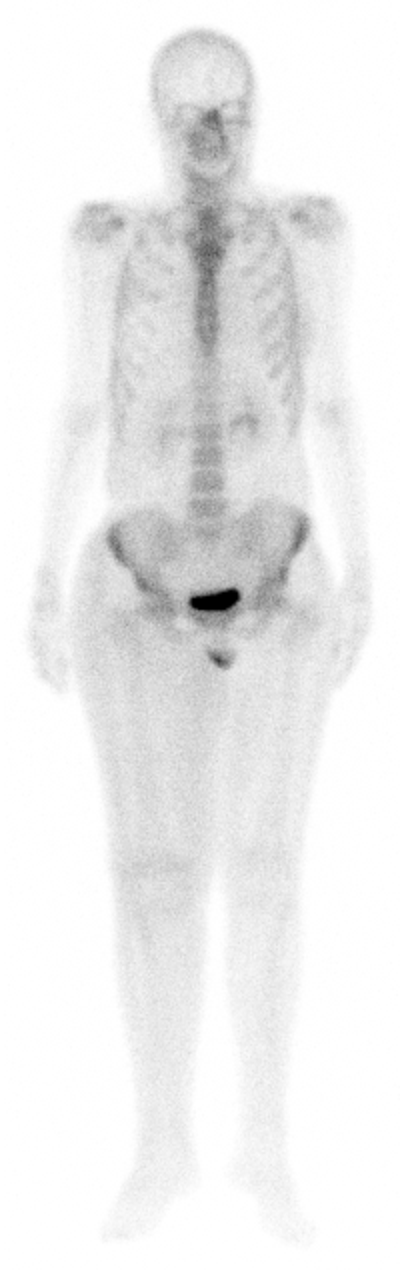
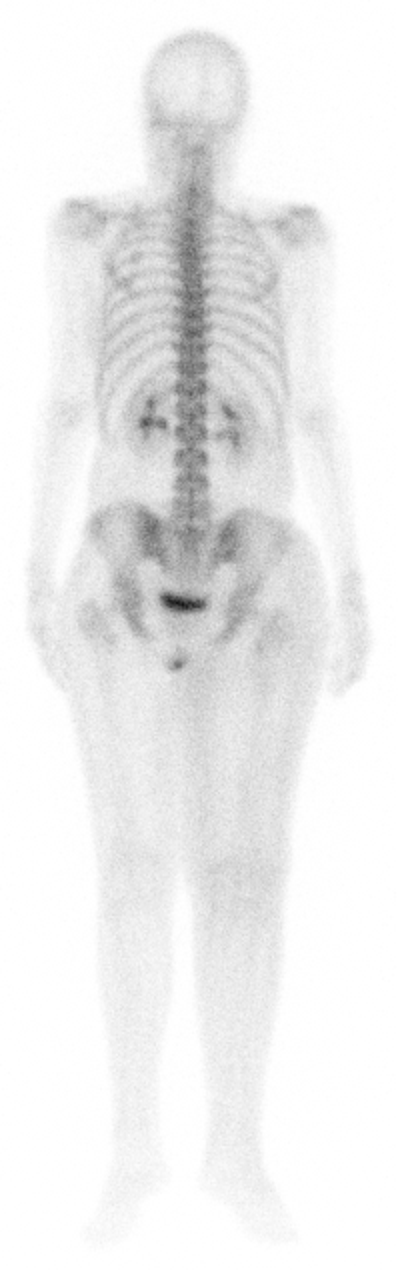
Whole-body bone scintigraphy with Tc-99m MDP.
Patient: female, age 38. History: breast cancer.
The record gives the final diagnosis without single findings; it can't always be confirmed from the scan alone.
Views: anterior and posterior
Diagnosis: no bone metastases